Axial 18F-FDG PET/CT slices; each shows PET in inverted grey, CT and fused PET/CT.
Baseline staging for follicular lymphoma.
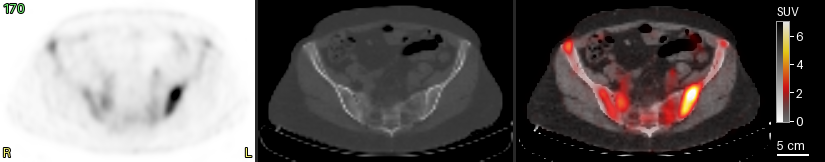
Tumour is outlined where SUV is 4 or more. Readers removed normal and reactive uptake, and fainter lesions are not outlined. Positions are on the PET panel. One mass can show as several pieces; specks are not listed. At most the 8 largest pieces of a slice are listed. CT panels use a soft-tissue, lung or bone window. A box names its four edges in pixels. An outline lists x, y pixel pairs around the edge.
Slice 170, pelvis: tumour in bone, on the left, outline [176, 87, 170, 93, 170, 98, 167, 101, 165, 112, 169, 115, 183, 93, 182, 87], SUVmax 9.2.
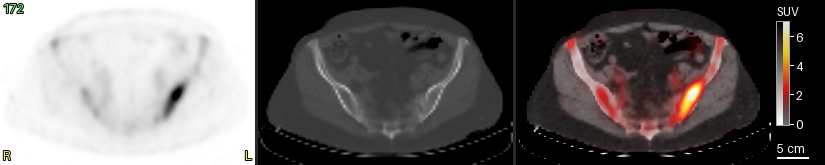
Slice 172, pelvis: tumour in bone, on the left, outline [178, 85, 167, 99, 166, 116, 183, 96, 185, 86], SUVmax 9.0.
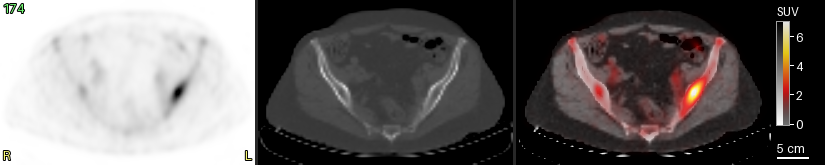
Slice 174, pelvis: tumour in bone, on the left, outline [178, 84, 171, 94, 173, 103, 186, 89, 184, 84], SUVmax 7.8.
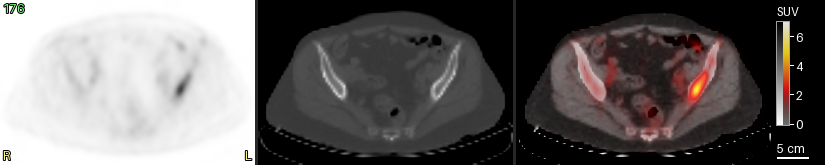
Slice 176, pelvis: tumour in bone, on the left, box left=177, top=83, right=185, bottom=95, SUVmax 5.4.
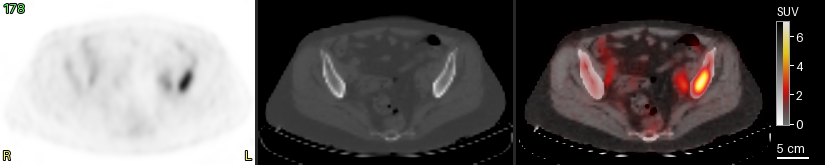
Slice 178, pelvis: tumour in bone, on the left, outline [188, 73, 180, 81, 181, 91, 190, 84, 192, 75], SUVmax 6.4.
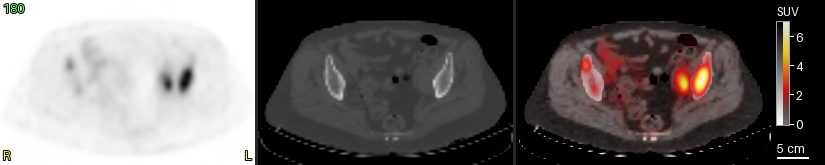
Slice 180, pelvis:
- On the left, box left=165, top=77, right=173, bottom=90, SUVmax 6.0
- In bone, on the left, box left=180, top=70, right=193, bottom=90, SUVmax 6.7
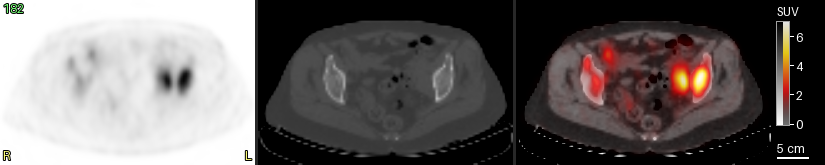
Slice 182, pelvis:
- On the left, box left=160, top=72, right=173, bottom=90, SUVmax 6.5
- In bone, on the left, box left=177, top=70, right=190, bottom=92, SUVmax 6.9
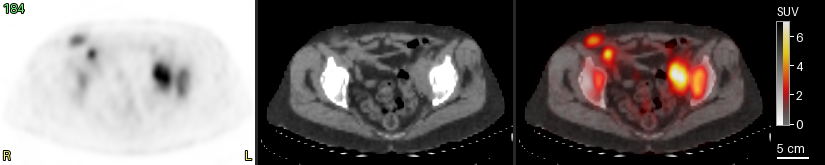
Slice 184, pelvis:
- On the left, box left=152, top=63, right=173, bottom=88, SUVmax 7.4
- In bone, on the left, box left=177, top=72, right=185, bottom=92, SUVmax 4.4
These slices show tumour at the level of the pelvis, mostly in bone, on the left; the highest SUV on them is 9.2.